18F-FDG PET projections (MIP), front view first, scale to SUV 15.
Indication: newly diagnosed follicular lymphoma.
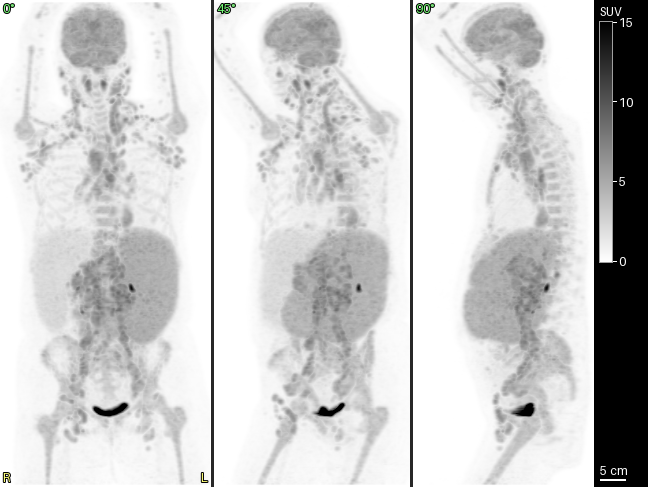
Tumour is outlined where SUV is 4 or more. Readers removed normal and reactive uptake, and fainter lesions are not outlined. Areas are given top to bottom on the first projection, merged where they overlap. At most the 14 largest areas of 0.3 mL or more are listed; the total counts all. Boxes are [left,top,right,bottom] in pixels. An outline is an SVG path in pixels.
1. Box [83,76,92,92]: at the level of the neck, on the right, 4.2 mL, SUVmax 8.2.
2. Outline M121 78L116 84H113L110 95L118 94L121 91V89L124 86L121 84V79Z: at the level of the neck, on the left, 4.2 mL, SUVmax 6.0.
3. Outline M118 98L114 102L112 110L109 115L110 130L113 135L117 136L120 133L125 123L132 125L133 122L128 121V117H124L122 119L121 123L118 120L120 114L117 111V106L121 105V99Z: from the neck to the thoracic inlet, on the left, 16 mL, SUVmax 7.2.
4. Outline M42 141L40 147L42 148L40 150L39 156H46L47 153L45 151L46 150L51 147L50 145L47 146L46 143Z: in the axilla, on the right, 3.3 mL, SUVmax 6.5.
5. Outline M92 149L88 157L90 159L92 173L95 176L101 171L105 177V179L101 185L99 184L101 183L102 176L98 177L92 189L95 193L97 200L98 201L99 197L102 195L103 187L113 190L114 184L116 182V176L109 170L108 167H104L102 169V168L103 159L105 155L102 151Z: in the mediastinum, near the midline, 30 mL, SUVmax 7.9.
6. Box [107,153,118,166]: at the level of the chest, on the left, 4.0 mL, SUVmax 6.5.
7. Box [122,208,132,228]: from the chest to the diaphragm, on the left, 7.8 mL, SUVmax 6.4.
8. Outline M136 230L118 238L119 256L114 246L106 251H95V260L80 264L84 274H73L70 284L83 304L73 314L83 320L89 318L94 325L92 328L86 323V333L79 347L91 351L96 344L94 338L104 331L106 338L95 349L98 356L109 347L113 336L117 338L125 352L127 370L132 373L133 396L144 383L139 369L129 359L132 352L129 339L146 344L157 337L173 311L176 297L170 295L176 293L177 282L176 261L167 241L151 231L143 235Z: from the abdomen to the pelvis, on both sides of the midline, mainly on the left, 1,573 mL, SUVmax 9.8.
9. Box [79,352,90,377]: at the level of the pelvis, on the right, 8.0 mL, SUVmax 7.4.
10. Box [69,382,81,396]: at the level of the pelvis, on the right, 3.3 mL, SUVmax 5.9.
11. Outline M73 408L81 417V420L79 421V424L85 423L87 421V415L85 412L81 408Z: in the groin or lower iliac region, on the right, 3.8 mL, SUVmax 6.9.
Total metabolic tumour volume (TMTV) 1,658 mL; SUVmax 9.8. Single readers measured 567 mL to 1,706 mL. Diffuse uptake in the spleen. Readers differed on counting it; the agreed volume includes it. Tumour above and below the diaphragm.